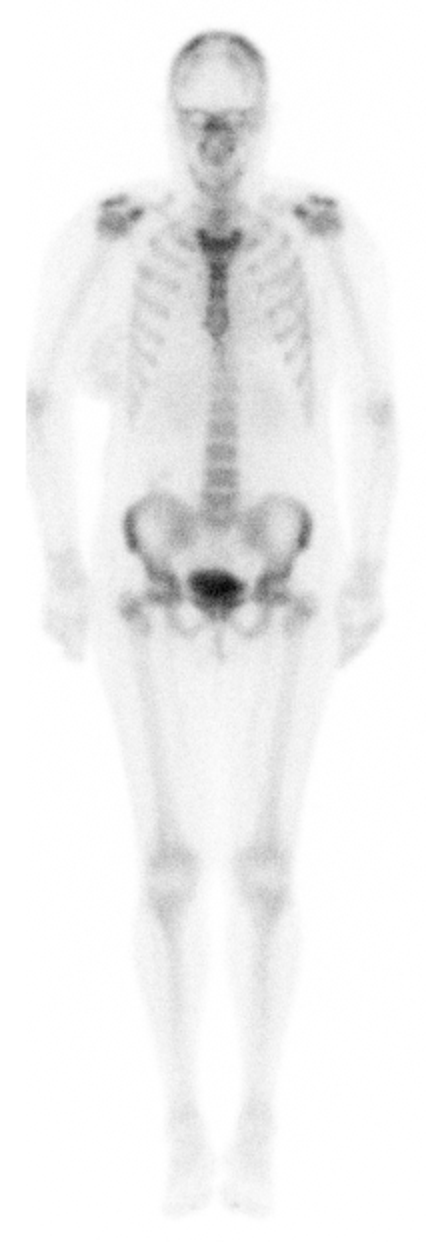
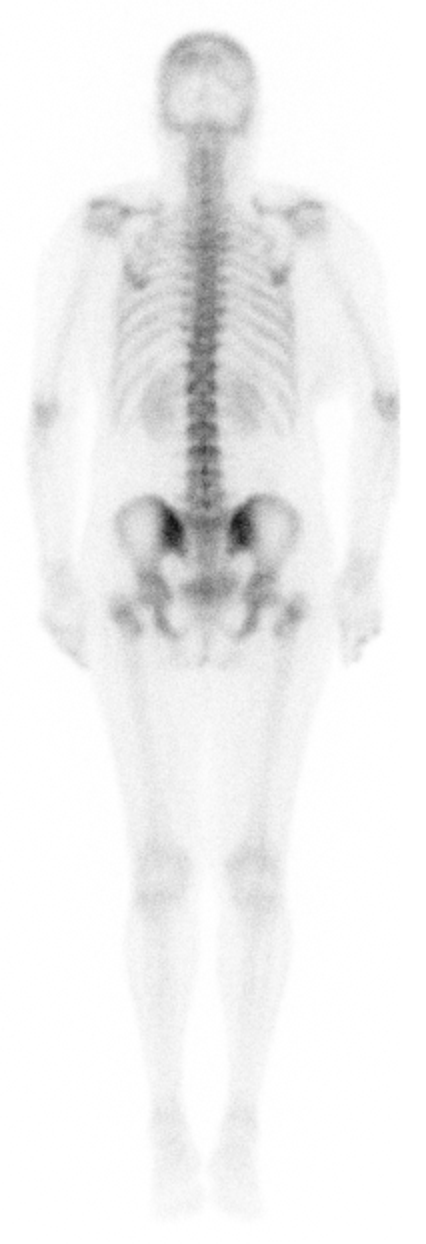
Planar whole-body bone scan, 99mTc-MDP.
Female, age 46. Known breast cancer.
Anterior and posterior views.
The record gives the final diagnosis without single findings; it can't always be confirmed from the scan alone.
Conclusion: no bone metastases.